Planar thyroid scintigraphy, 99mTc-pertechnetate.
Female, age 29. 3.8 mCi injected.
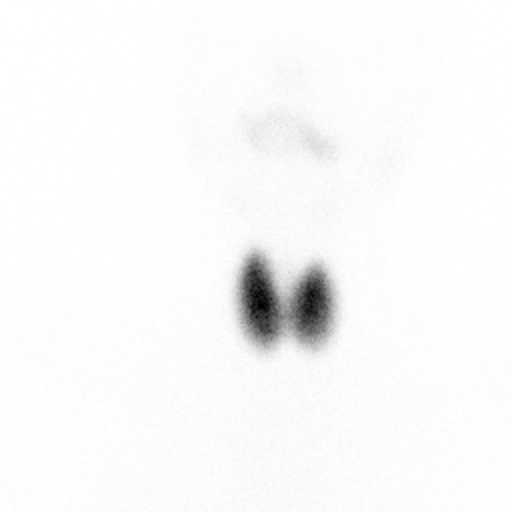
Anterior projection.
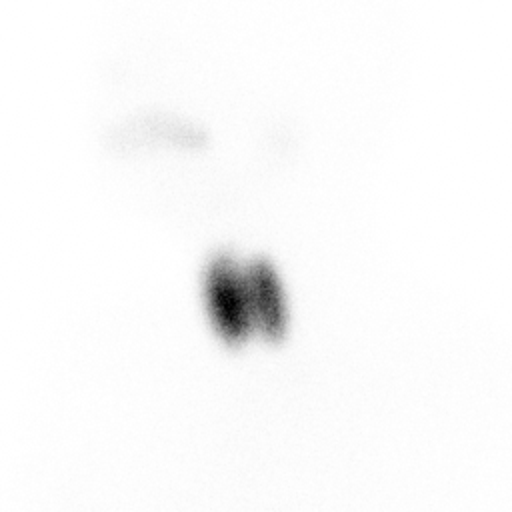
Left anterior oblique (LAO) projection.
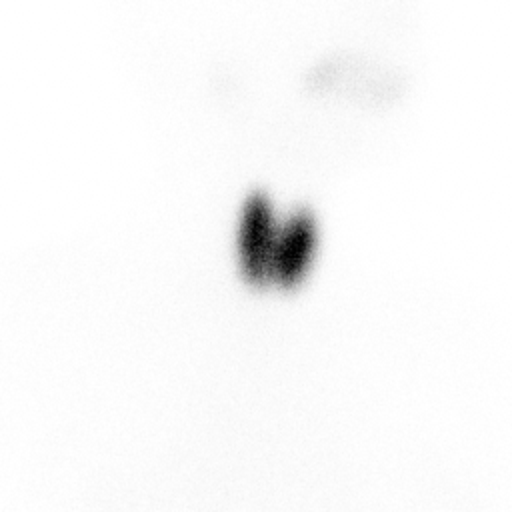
Right anterior oblique (RAO) projection.
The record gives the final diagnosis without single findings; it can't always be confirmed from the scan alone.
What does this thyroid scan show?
Diffuse goiter.